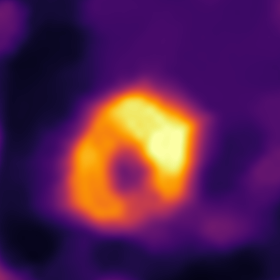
Tc-99m MIBI myocardial perfusion SPECT, CZT camera.
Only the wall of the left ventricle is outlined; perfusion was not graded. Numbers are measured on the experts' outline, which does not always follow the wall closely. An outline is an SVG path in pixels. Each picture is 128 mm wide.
On short-axis slices the anterior wall is at the top and the septum on the left; the apex points right on the vertical and up on the horizontal long axis.
Apical short-axis slice.
Wall outline M129 80L166 88L199 117L194 182L189 191L168 207L146 211L131 226H94L73 211L66 152L73 146L89 107Z; cavity M125 161L138 176L135 190L113 183V168Z.
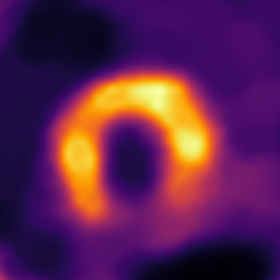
Mid-ventricular short-axis slice.
Wall outline M107 74L182 75L193 85L196 98L211 111L223 139V149L193 204L166 203L167 168L157 156L158 141L128 117L106 131L111 214L101 223L75 220L73 205L56 180L58 131L62 115L76 94Z.
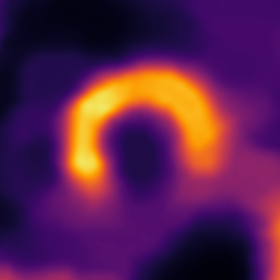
Short axis, basal third.
Wall outline M145 62H161L175 71H190L207 82L228 121L224 167L217 175L186 174L173 155L171 126L143 107L134 106L119 115L107 130L105 144L112 177L109 190L96 199L81 197L60 170L66 101L106 71H130Z.
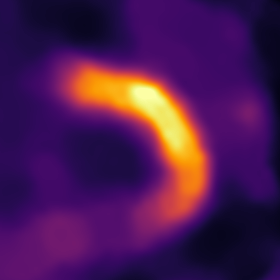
Vertical long-axis slice.
Wall outline M84 61L95 62L107 72L162 78L194 110L210 151L209 175L206 196L189 217L174 219L163 214L166 175L154 158V141L124 117L112 115L99 105L78 103L68 93L66 82Z.
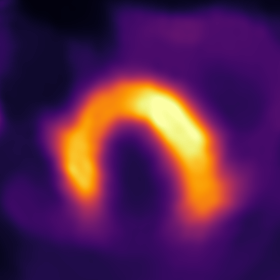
Horizontal long-axis slice.
Wall outline M127 74L144 75L153 82L176 86L223 146L222 172L232 187L231 202L206 224H196L180 204L177 186L162 164V152L136 125L124 124L109 135L103 170L108 187L96 201L81 204L61 179L54 132L71 120L90 92Z.
Outlined in 3D, the left ventricular wall measures 166 mL.